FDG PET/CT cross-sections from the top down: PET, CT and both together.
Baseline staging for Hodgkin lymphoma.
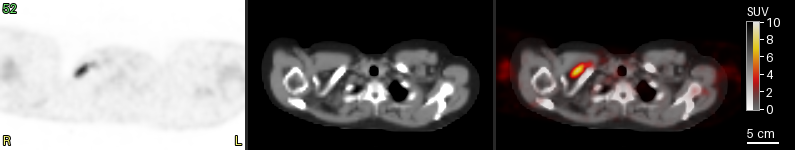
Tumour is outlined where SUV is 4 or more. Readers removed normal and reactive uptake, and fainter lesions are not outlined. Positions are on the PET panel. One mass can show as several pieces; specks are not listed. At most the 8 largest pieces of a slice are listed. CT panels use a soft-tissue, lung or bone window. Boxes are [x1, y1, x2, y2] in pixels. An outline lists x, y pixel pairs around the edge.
{"slice": 52, "level": "lower neck and thoracic inlet", "tumour": [{"place": "on the right", "box": [75, 65, 88, 78], "suv_max": 8.8}]}
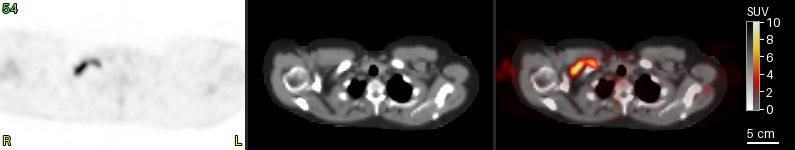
{"slice": 54, "level": "lower neck and thoracic inlet", "tumour": [{"place": "on the right", "outline": [83, 60, 75, 68, 75, 75, 80, 75, 89, 65, 100, 67, 99, 60], "suv_max": 10.0}]}
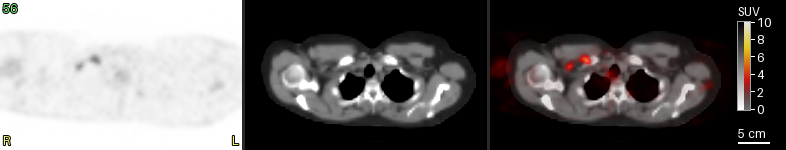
{"slice": 56, "level": "lower neck and thoracic inlet", "tumour": [{"place": "on the right", "box": [92, 57, 100, 63], "suv_max": 4.9}]}
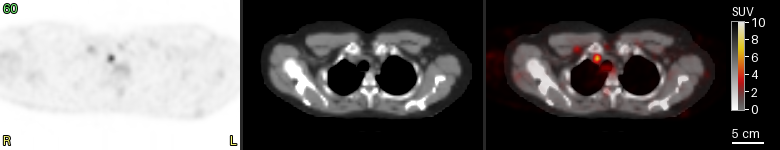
{"slice": 60, "level": "chest", "tumour": [{"place": "in the mediastinum, on the right", "box": [108, 55, 115, 63], "suv_max": 7.4}]}
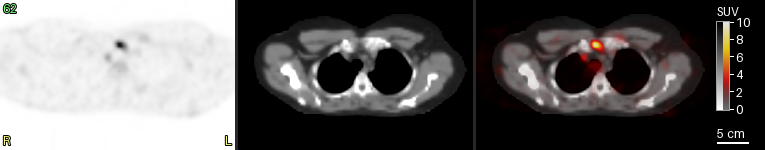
{"slice": 62, "level": "chest", "tumour": [{"place": "near the midline", "box": [115, 40, 127, 50], "suv_max": 9.5}]}
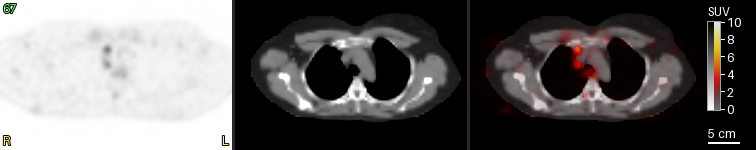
{"slice": 67, "level": "chest", "tumour": [{"place": "on the right", "box": [105, 48, 110, 53], "suv_max": 5.1}]}
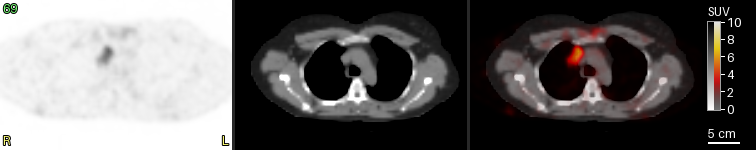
{"slice": 69, "level": "chest", "tumour": [{"place": "in the mediastinum, on the right", "box": [102, 48, 112, 63], "suv_max": 6.2}]}
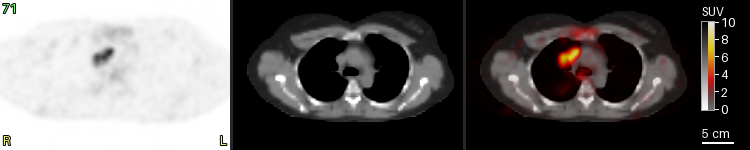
{"slice": 71, "level": "chest", "tumour": [{"place": "in the mediastinum, on the right", "outline": [108, 48, 92, 56, 95, 65, 107, 63, 112, 58, 115, 51], "suv_max": 8.5}]}
These slices show tumour from the thoracic inlet to the chest, partly in the mediastinum; the highest SUV on them is 10.0.